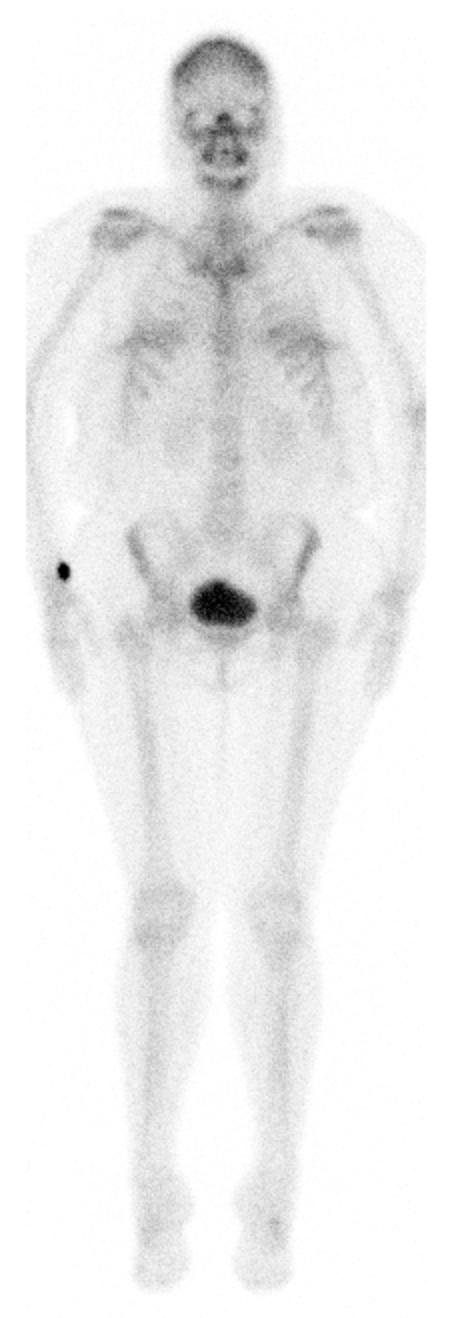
Anterior.
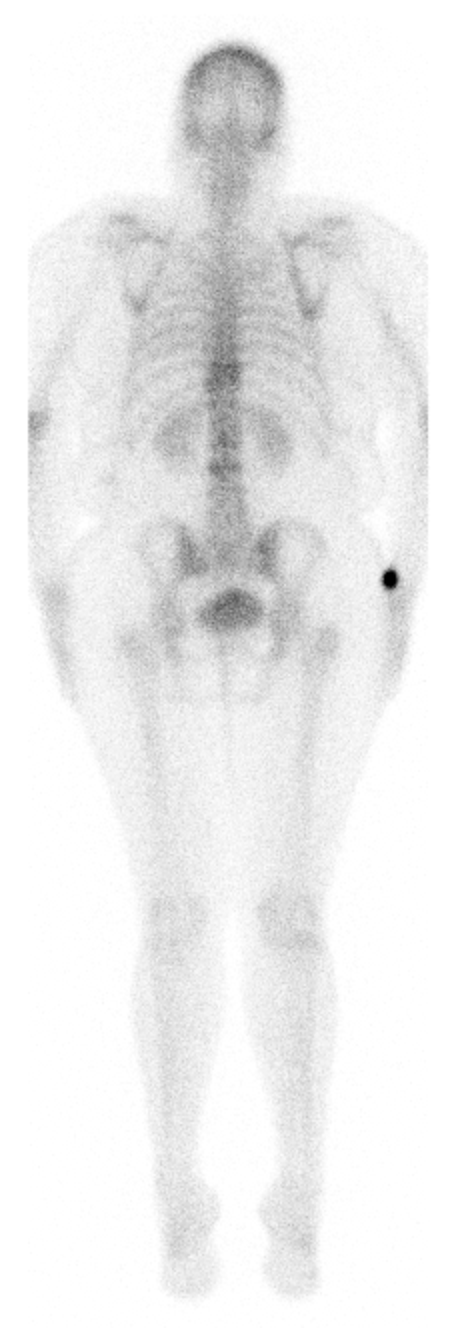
Posterior.
Planar whole-body bone scan, 99mTc-MDP.
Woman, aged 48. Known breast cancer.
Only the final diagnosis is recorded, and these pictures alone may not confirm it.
Nuclear physician's diagnosis: bone metastases.